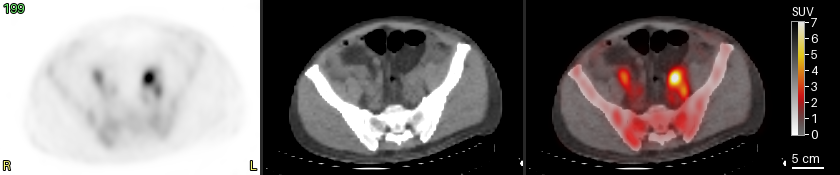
Axial 18F-FDG PET/CT slices; each shows PET in inverted grey, CT and fused PET/CT.
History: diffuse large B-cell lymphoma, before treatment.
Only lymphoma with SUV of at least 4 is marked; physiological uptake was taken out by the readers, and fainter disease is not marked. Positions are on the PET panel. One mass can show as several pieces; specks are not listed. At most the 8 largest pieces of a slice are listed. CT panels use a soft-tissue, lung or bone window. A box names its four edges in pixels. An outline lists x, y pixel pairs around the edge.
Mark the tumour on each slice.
Slice 199, pelvis: tumour on the left, box left=142, top=70, right=155, bottom=85, SUVmax 8.6.
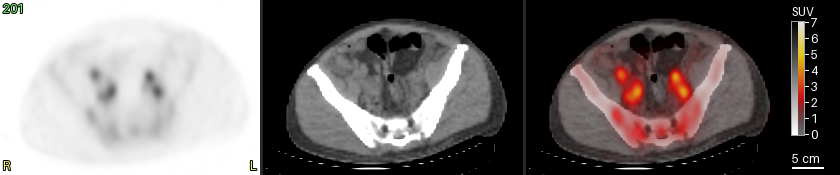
Slice 201, pelvis: tumour on the left, box left=147, top=75, right=153, bottom=80, SUVmax 4.4.
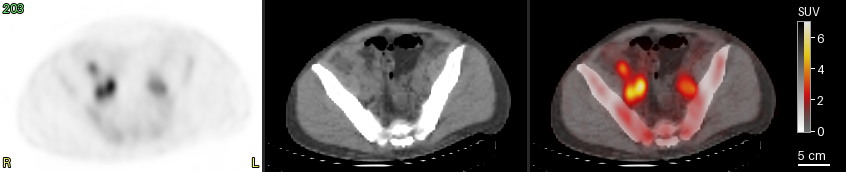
Slice 203, pelvis: tumour on the right, box left=97, top=80, right=115, bottom=97, SUVmax 6.6.
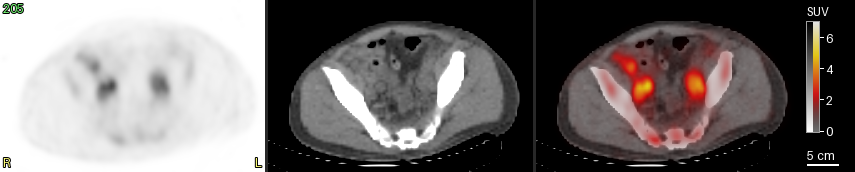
Slice 205, pelvis: tumour on the right, box left=100, top=82, right=115, bottom=92, SUVmax 5.1; on the left, box left=160, top=80, right=165, bottom=87, SUVmax 4.2.
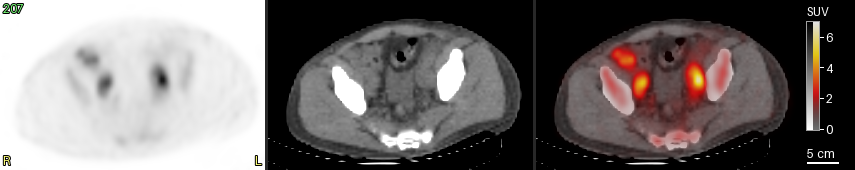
Slice 207, pelvis: tumour on the right, box left=100, top=77, right=110, bottom=88, SUVmax 4.9; on the left, box left=157, top=70, right=168, bottom=88, SUVmax 6.4.
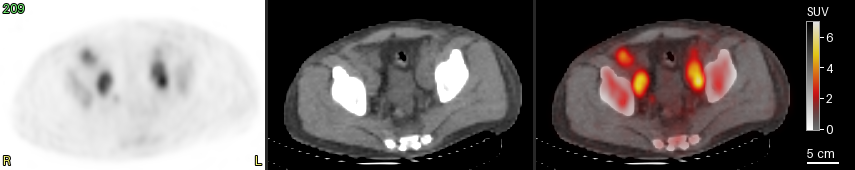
Slice 209, pelvis: tumour on the right, outline [103, 75, 97, 84, 101, 93, 105, 92, 110, 82, 107, 75], SUVmax 5.2; on the left, outline [158, 65, 152, 74, 157, 79, 157, 84, 164, 88, 168, 84, 168, 79, 163, 71, 163, 66], SUVmax 6.0.
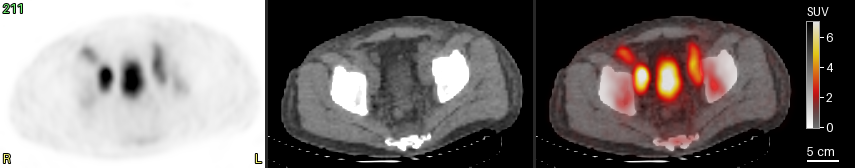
Slice 211, pelvis: tumour on the right, box left=100, top=68, right=113, bottom=90, SUVmax 8.8; on the left, box left=155, top=58, right=160, bottom=73, SUVmax 4.9.
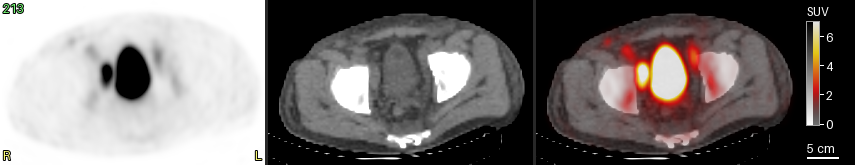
Slice 213, pelvis: tumour on the right, box left=100, top=62, right=115, bottom=87, SUVmax 12.1.
On these slices: tumour at the level of the pelvis, on both sides, SUVmax 12.1.